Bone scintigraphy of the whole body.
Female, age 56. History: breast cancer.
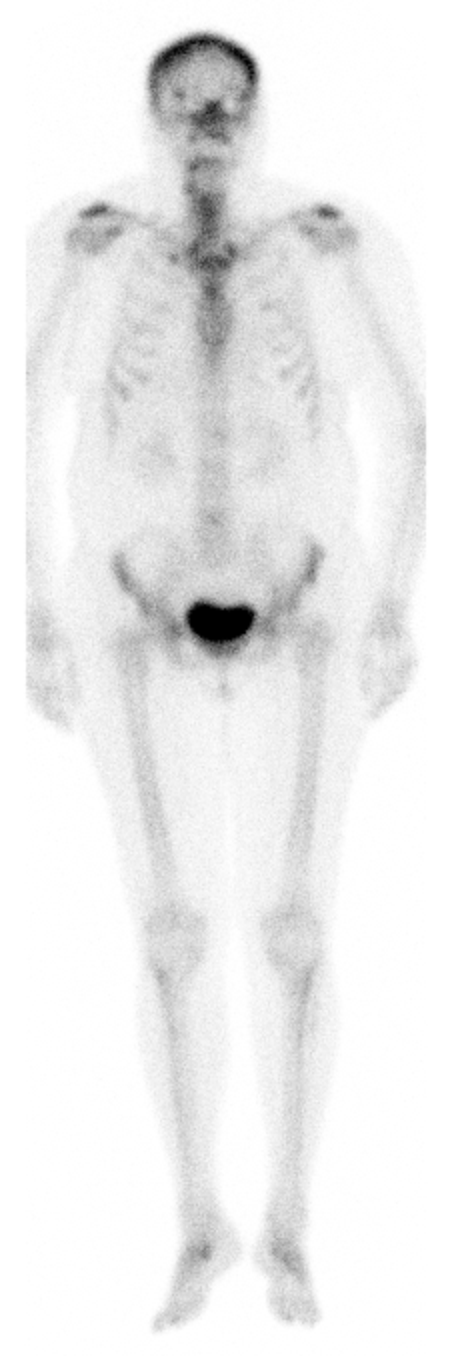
Anterior view.
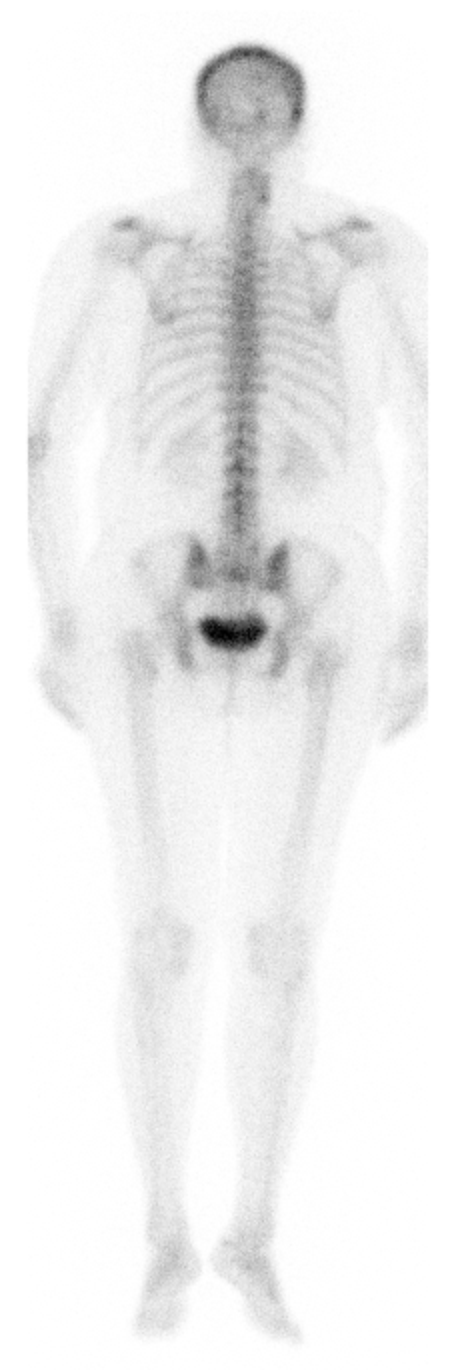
Posterior view.
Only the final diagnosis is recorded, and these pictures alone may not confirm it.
{"views": ["anterior", "posterior"], "diagnosis": "no bone metastases"}